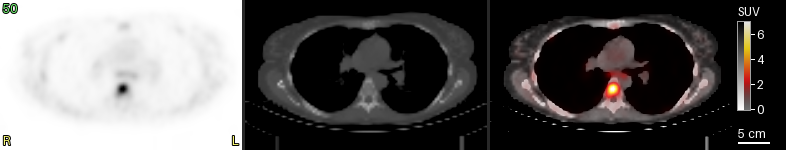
PET/CT with FDG, axial slices, top to bottom.
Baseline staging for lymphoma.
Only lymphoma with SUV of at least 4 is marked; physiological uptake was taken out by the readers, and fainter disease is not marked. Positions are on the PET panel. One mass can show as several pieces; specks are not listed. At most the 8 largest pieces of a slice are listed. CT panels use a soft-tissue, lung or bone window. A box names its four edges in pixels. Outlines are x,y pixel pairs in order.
Slice 50, chest: tumour in bone, near the midline, box left=117, top=85, right=127, bottom=93, SUVmax 7.7.
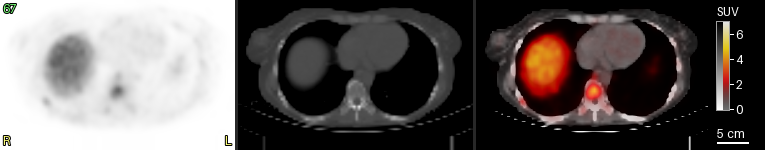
Slice 67, diaphragm: tumour in bone, near the midline, box left=115, top=88, right=120, bottom=93, SUVmax 4.2.
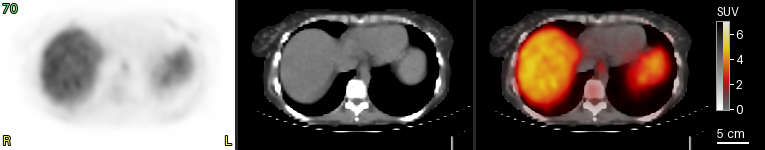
Slice 70, diaphragm: tumour in the spleen, box left=175, top=60, right=183, bottom=68, SUVmax 4.2.
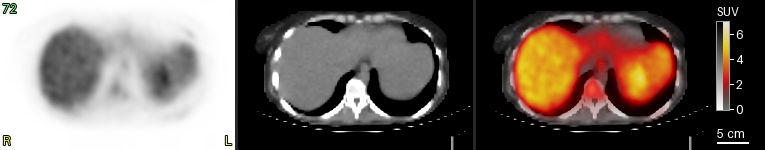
Slice 72, abdomen:
- In the spleen, outline [160,63,152,72,152,84,158,95,162,95,173,84,168,66], SUVmax 5.9
- On the left, outline [182,49,185,59,182,63,187,71,193,54,183,49], SUVmax 4.3
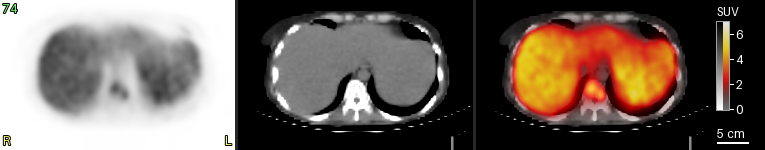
Slice 74, abdomen:
- In bone, near the midline, box left=112, top=85, right=120, bottom=93, SUVmax 4.6
- In the spleen, outline [152,60,148,63,140,63,140,77,147,84,147,89,156,103,172,100,182,90,185,90,187,83,183,82,182,75,173,75,172,77,170,74,172,70,165,63,159,68], SUVmax 5.6
- On the left, box left=190, top=50, right=195, bottom=63, SUVmax 4.2
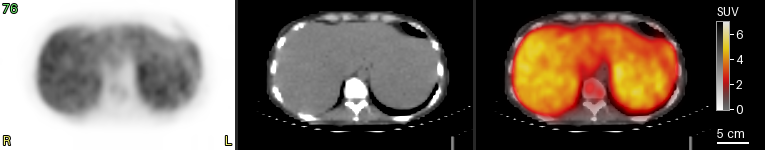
Slice 76, abdomen:
- On the left, box left=130, top=33, right=135, bottom=38, SUVmax 4.1
- In the spleen, outline [153,53,151,60,141,60,137,64,137,82,140,84,140,92,145,100,150,100,158,108,169,103,175,105,175,97,179,93,188,94,190,76,179,60,175,63,175,69,171,70,167,63,158,62,158,54], SUVmax 5.7
- On the left, box left=192, top=50, right=195, bottom=55, SUVmax 4.2
On these slices: tumour from the chest to the abdomen, mostly in the spleen, SUVmax 7.7.
Tissue diagnosis: diffuse large B-cell lymphoma.